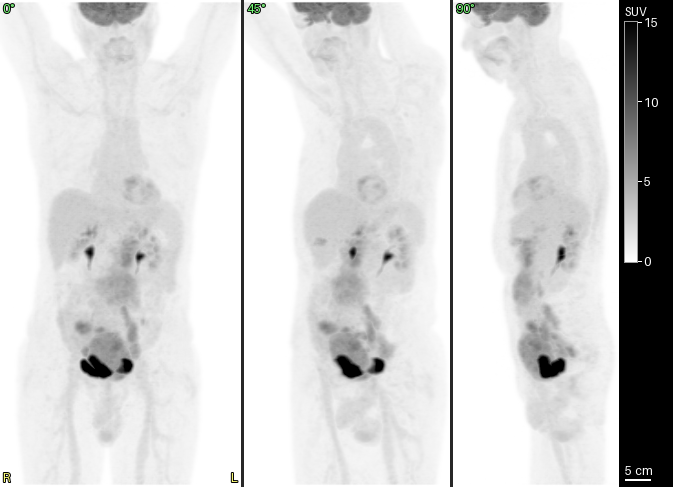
FDG PET, maximum-intensity projections from the front and turned by the angles shown, black at SUV 15.
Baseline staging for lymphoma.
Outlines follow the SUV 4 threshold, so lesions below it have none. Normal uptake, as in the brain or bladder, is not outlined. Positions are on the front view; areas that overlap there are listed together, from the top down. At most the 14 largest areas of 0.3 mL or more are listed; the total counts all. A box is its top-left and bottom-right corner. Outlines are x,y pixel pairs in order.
1. Outline [130,236,122,240,119,251,114,253,115,254,120,255,117,264,121,269,112,267,110,275,97,280,100,287,96,290,97,290,104,291,101,295,108,296,106,297,108,305,114,303,120,307,120,314,124,316,128,329,126,339,129,346,126,344,119,333,113,333,104,326,95,328,89,321,81,320,75,323,75,331,81,336,89,336,93,331,95,332,95,336,80,351,84,357,89,356,93,360,91,362,100,368,99,370,113,380,122,380,126,377,130,371,130,360,133,357,139,357,141,351,137,343,137,325,131,319,126,307,129,300,136,305,139,300,139,299,136,302,134,299,137,284,128,273,139,248,137,246,139,242,133,238,135,236]: from the abdomen to the pelvis, on both sides of the midline, 413 mL, SUVmax 11.4.
Total metabolic tumour volume: 413 mL. SUVmax 11.4. The outlined tumour is all below the diaphragm.
Tissue diagnosis: follicular lymphoma.